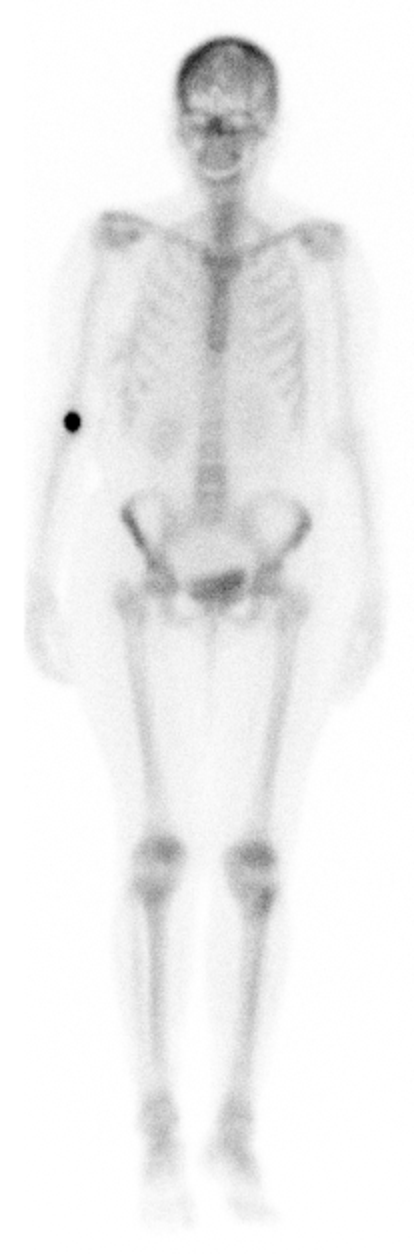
Anterior projection.
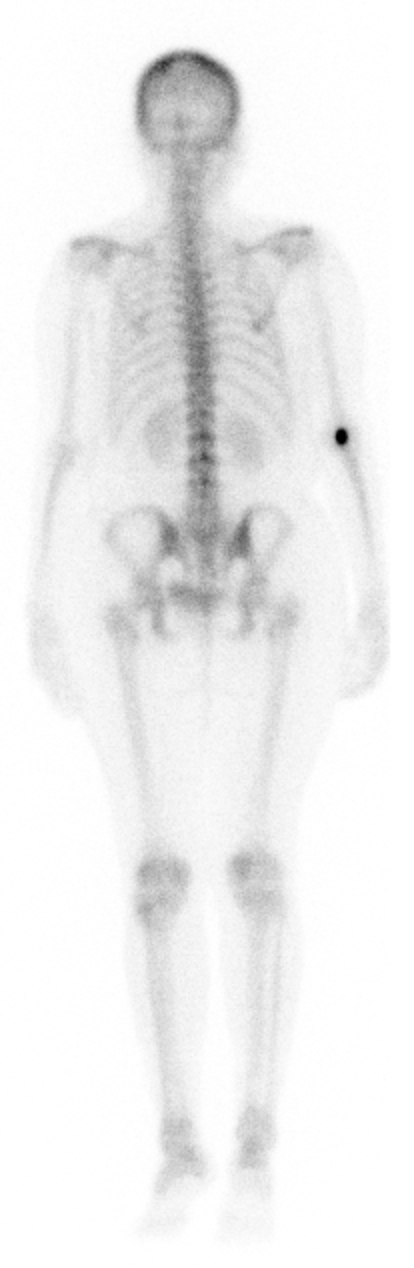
Posterior projection.
Planar whole-body bone scan, 99mTc-MDP.
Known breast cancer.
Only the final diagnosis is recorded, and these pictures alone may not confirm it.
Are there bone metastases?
No bone metastases.